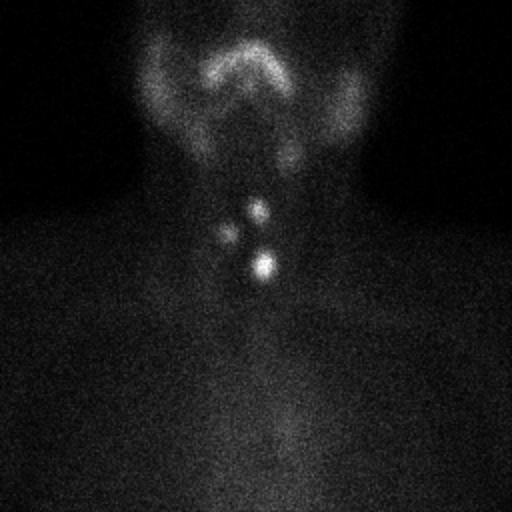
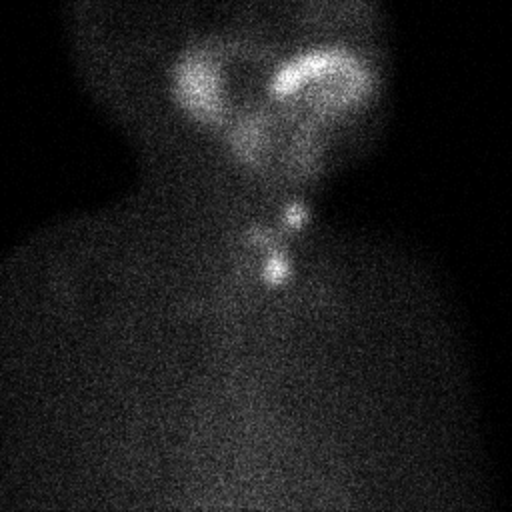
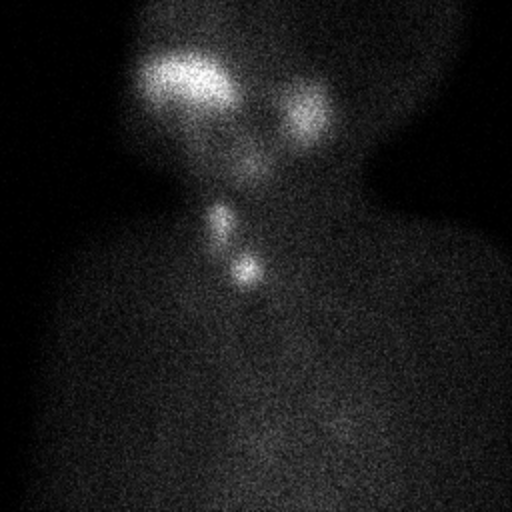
Tc-99m pertechnetate thyroid scan.
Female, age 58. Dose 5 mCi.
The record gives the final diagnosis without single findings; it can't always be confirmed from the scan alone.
Views: anterior, right anterior oblique and left anterior oblique
Diagnosis: thyroid remnant after total thyroidectomy